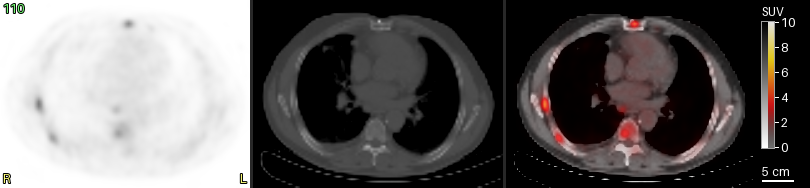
FDG PET/CT cross-sections from the top down: PET, CT and both together.
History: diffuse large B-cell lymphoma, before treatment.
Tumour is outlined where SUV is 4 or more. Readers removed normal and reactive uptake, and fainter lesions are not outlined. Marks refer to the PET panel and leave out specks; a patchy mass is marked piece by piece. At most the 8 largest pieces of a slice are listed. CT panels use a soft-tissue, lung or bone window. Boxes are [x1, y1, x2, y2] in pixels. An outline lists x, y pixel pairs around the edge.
{"slice": 110, "level": "chest", "tumour": [{"place": "in bone, on the right", "box": [37, 100, 40, 108], "suv_max": 5.2}]}
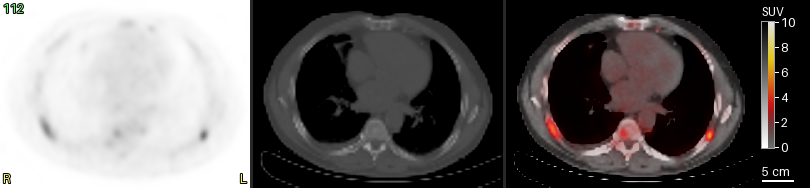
{"slice": 112, "level": "chest", "tumour": [{"place": "in bone, on the right", "box": [43, 125, 50, 135], "suv_max": 4.8}, {"place": "in bone, on the left", "box": [200, 133, 207, 138], "suv_max": 5.7}]}
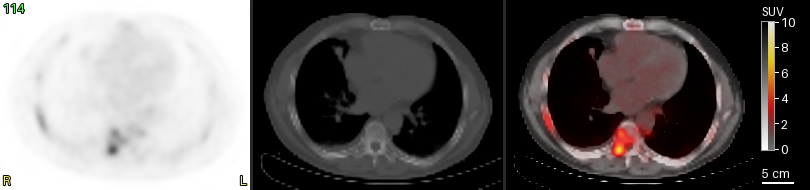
{"slice": 114, "level": "chest", "tumour": [{"place": "in bone, on the right", "box": [107, 142, 118, 155], "suv_max": 6.6}, {"place": "in bone, on the right", "box": [112, 132, 118, 138], "suv_max": 4.5}]}
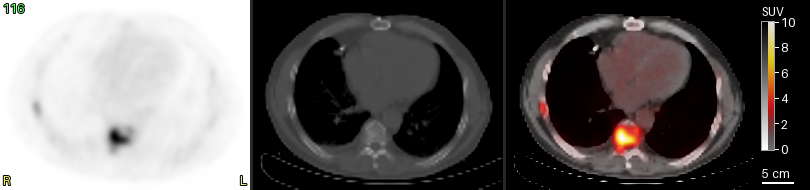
{"slice": 116, "level": "chest", "tumour": [{"place": "in bone, near the midline", "box": [107, 127, 130, 150], "suv_max": 10.2}]}
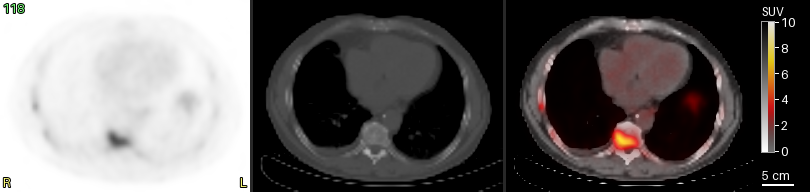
{"slice": 118, "level": "chest", "tumour": [{"place": "in bone, near the midline", "box": [107, 132, 130, 147], "suv_max": 7.0}]}
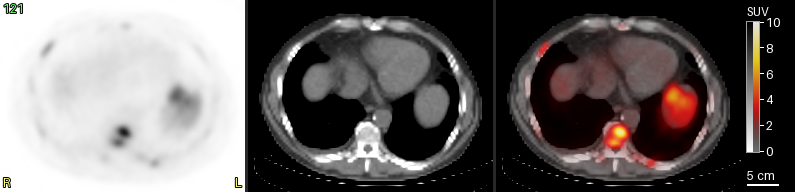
{"slice": 121, "level": "diaphragm", "tumour": [{"place": "near the midline", "outline": [123, 125, 115, 130, 117, 136, 112, 142, 115, 147, 122, 147, 132, 135, 130, 128], "suv_max": 9.1}, {"place": "in the spleen", "outline": [176, 87, 170, 93, 170, 102, 181, 110, 192, 110, 195, 107, 195, 100], "suv_max": 6.2}]}
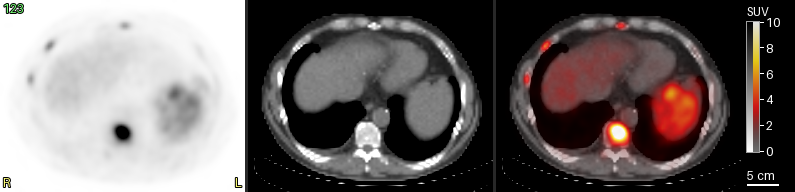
{"slice": 123, "level": "diaphragm", "tumour": [{"place": "in bone, on the right", "box": [47, 43, 53, 50], "suv_max": 5.0}, {"place": "in bone, near the midline", "box": [112, 122, 133, 145], "suv_max": 17.0}, {"place": "in the spleen", "outline": [173, 87, 167, 98, 177, 103, 177, 111, 180, 114, 177, 121, 187, 127, 195, 119, 200, 103, 197, 97, 187, 95, 179, 87], "suv_max": 6.1}]}
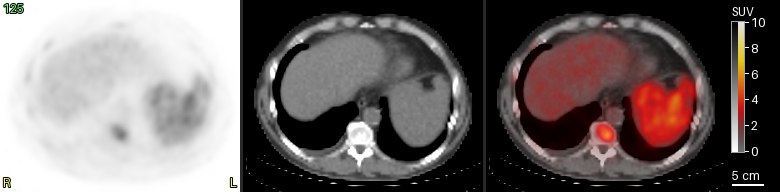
{"slice": 125, "level": "diaphragm", "tumour": [{"place": "in bone, near the midline", "box": [115, 127, 125, 140], "suv_max": 5.4}, {"place": "on the left", "box": [152, 87, 162, 105], "suv_max": 4.5}, {"place": "in the spleen", "outline": [192, 91, 182, 101, 182, 111, 176, 115, 168, 115, 166, 125, 172, 127, 176, 123, 180, 127, 192, 127, 194, 122, 201, 122, 193, 116, 195, 95], "suv_max": 5.3}]}
On these slices: tumour from the chest to the diaphragm, mostly in the spleen and bone, on both sides, SUVmax 17.0.